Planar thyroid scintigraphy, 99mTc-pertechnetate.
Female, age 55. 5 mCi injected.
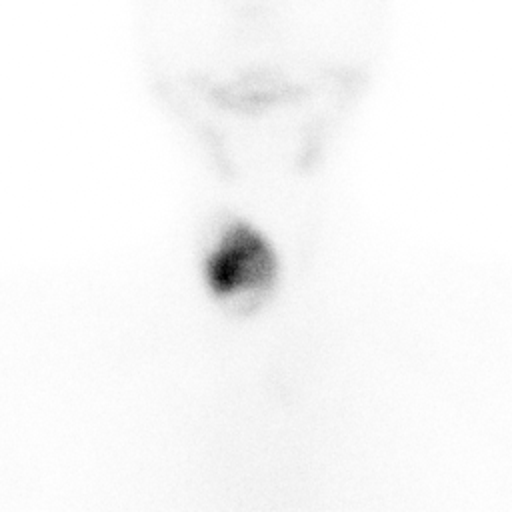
Anterior projection.
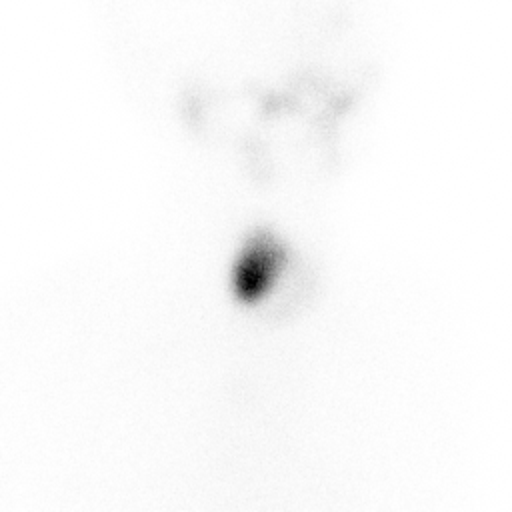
Right anterior oblique (RAO) projection.
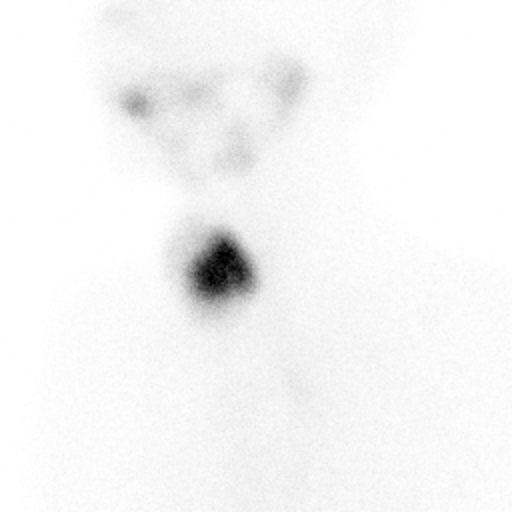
Left anterior oblique (LAO) projection.
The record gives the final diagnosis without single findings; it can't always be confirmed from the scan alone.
Impression: multinodular goiter.